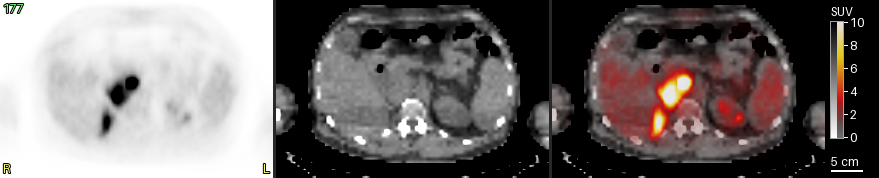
PET/CT with FDG, axial slices, top to bottom.
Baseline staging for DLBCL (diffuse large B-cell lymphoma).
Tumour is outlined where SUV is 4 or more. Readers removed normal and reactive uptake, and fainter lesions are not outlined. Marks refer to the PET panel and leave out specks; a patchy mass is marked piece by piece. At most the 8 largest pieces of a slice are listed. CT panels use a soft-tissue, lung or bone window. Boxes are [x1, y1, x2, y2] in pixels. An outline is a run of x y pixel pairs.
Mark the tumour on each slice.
Slice 177, abdomen: tumour on the right, outline 103 110 100 138 109 133 116 118 109 110, SUVmax 13.3; on the right, outline 131 72 106 90 109 101 119 111 140 88 140 80, SUVmax 23.3.
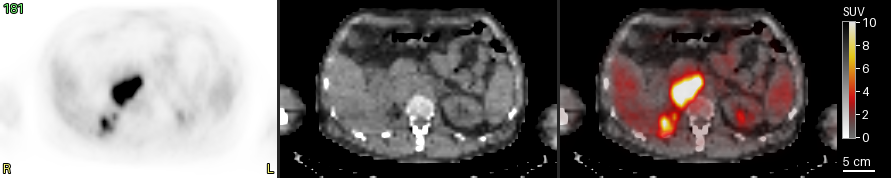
Slice 181, abdomen: tumour on the right, box [99, 113, 116, 137], SUVmax 11.2; on the right, outline 128 75 114 82 109 92 120 110 144 88 142 75, SUVmax 17.1.
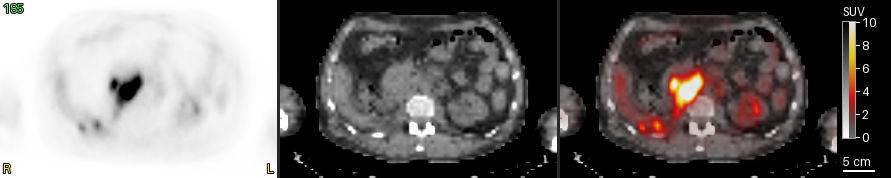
Slice 185, abdomen: tumour on the right, box [93, 120, 102, 130], SUVmax 6.6; on the right, outline 139 72 128 79 119 79 114 74 109 80 109 91 116 97 118 111 144 88 144 77, SUVmax 20.4.
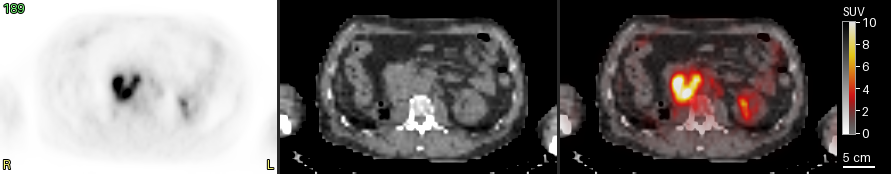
Slice 189, abdomen: tumour on the right, outline 114 75 113 95 116 101 129 102 137 94 144 79 131 75 128 81 126 75, SUVmax 17.2.
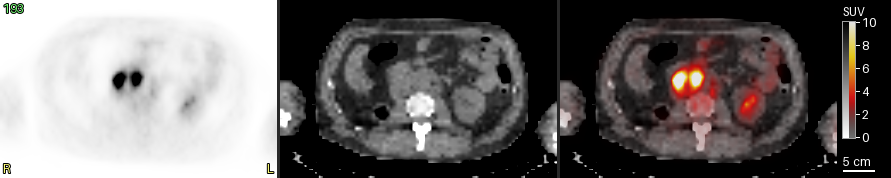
Slice 193, abdomen: tumour on the right, outline 135 68 131 72 124 69 113 76 113 88 117 92 123 92 128 83 130 92 140 88 144 73, SUVmax 18.4.
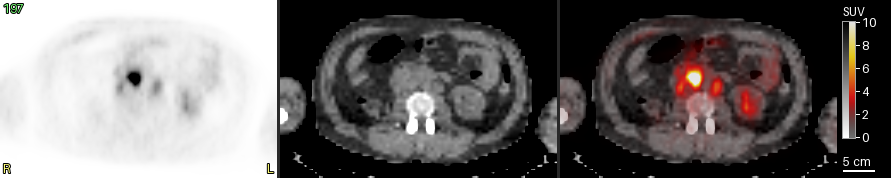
Slice 197, abdomen: tumour on the right, box [116, 82, 123, 92], SUVmax 5.1; near the midline, box [127, 68, 143, 89], SUVmax 16.8.
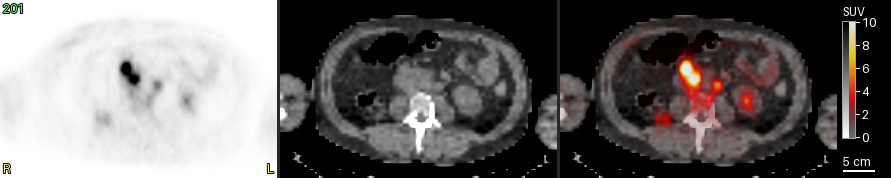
Slice 201, abdomen: tumour on the right, outline 120 62 120 75 127 81 131 96 132 97 135 89 140 88 140 73 133 62, SUVmax 18.0.
On these slices: tumour at the level of the abdomen, SUVmax 23.3.